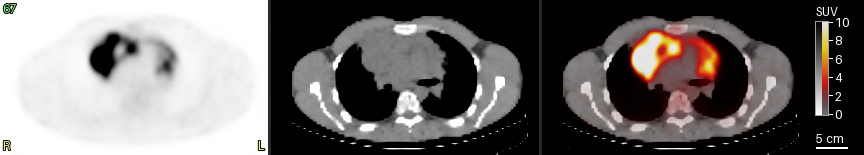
PET/CT with FDG, axial slices, top to bottom.
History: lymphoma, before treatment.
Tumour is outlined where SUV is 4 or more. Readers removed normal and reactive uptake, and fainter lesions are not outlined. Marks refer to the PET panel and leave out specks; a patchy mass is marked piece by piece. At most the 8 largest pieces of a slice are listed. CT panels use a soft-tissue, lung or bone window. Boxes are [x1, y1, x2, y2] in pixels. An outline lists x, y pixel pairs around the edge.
Slice 67, chest: tumour on the right, outline [109, 32, 90, 51, 90, 67, 103, 80, 110, 80, 113, 71, 122, 60, 131, 58, 140, 52, 137, 40, 119, 32], SUVmax 16.9; on the left, outline [158, 41, 163, 53, 160, 56, 158, 75, 172, 75, 175, 53, 159, 41], SUVmax 9.0.
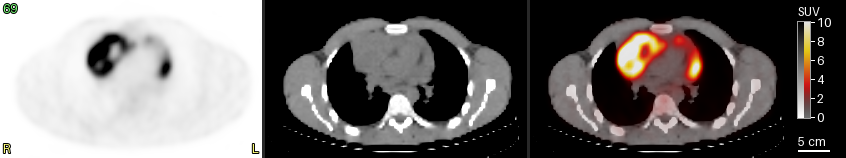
Slice 69, chest: tumour on the right, outline [106, 34, 120, 34, 134, 44, 134, 46, 120, 58, 114, 68, 106, 78, 96, 78, 88, 66, 88, 52], SUVmax 15.9; on the left, box [157, 53, 172, 80], SUVmax 11.9.
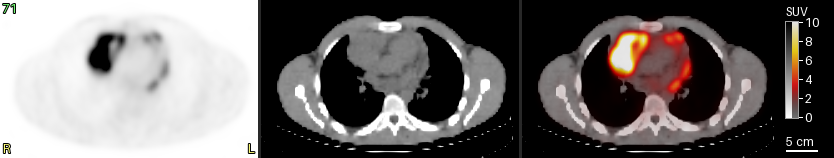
Slice 71, chest: tumour on the right, outline [100, 33, 88, 53, 88, 65, 94, 73, 107, 75, 113, 69, 115, 59, 125, 47, 125, 42, 128, 39, 125, 33], SUVmax 15.4; on the left, box [148, 80, 158, 90], SUVmax 5.2; on the left, box [161, 65, 168, 75], SUVmax 4.9.
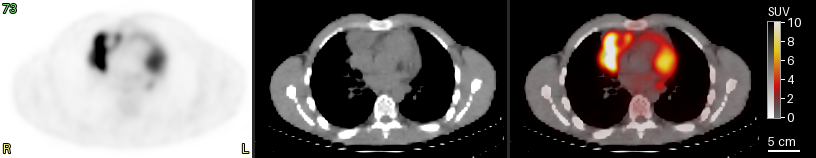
Slice 73, chest: tumour on the right, outline [98, 33, 92, 41, 90, 65, 101, 73, 106, 73, 107, 57, 113, 48, 120, 44, 122, 35, 117, 33, 115, 35, 115, 43, 111, 47, 107, 43, 110, 36, 107, 33], SUVmax 15.0.
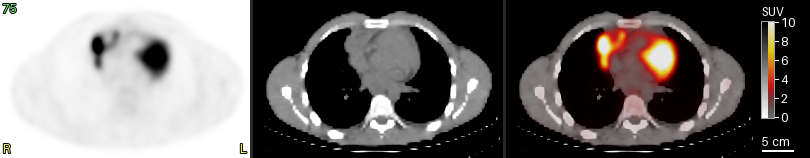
Slice 75, chest: tumour on the right, outline [116, 30, 109, 42, 105, 39, 104, 35, 96, 35, 90, 41, 90, 50, 98, 70, 103, 66, 103, 56, 112, 50, 120, 40, 120, 33], SUVmax 15.1.
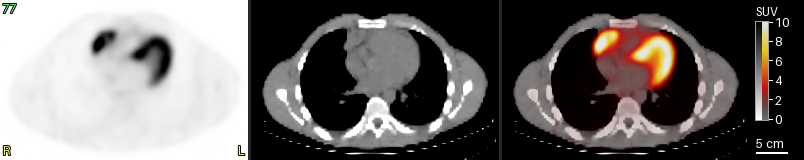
Slice 77, chest: tumour on the right, outline [103, 30, 95, 36, 90, 46, 93, 55, 100, 55, 104, 50, 115, 45, 118, 39, 118, 33, 115, 30], SUVmax 15.6.
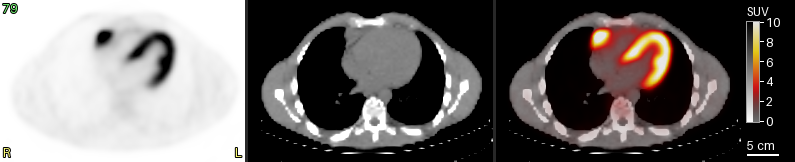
Slice 79, chest: tumour on the right, box [95, 30, 115, 47], SUVmax 14.1.
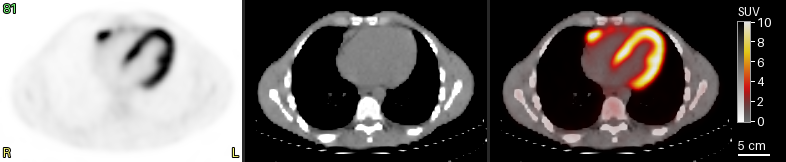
Slice 81, chest: tumour on the right, box [97, 30, 112, 42], SUVmax 11.3.
On these slices: tumour at the level of the chest, on both sides, SUVmax 16.9.
Histology: DLBCL (diffuse large B-cell lymphoma).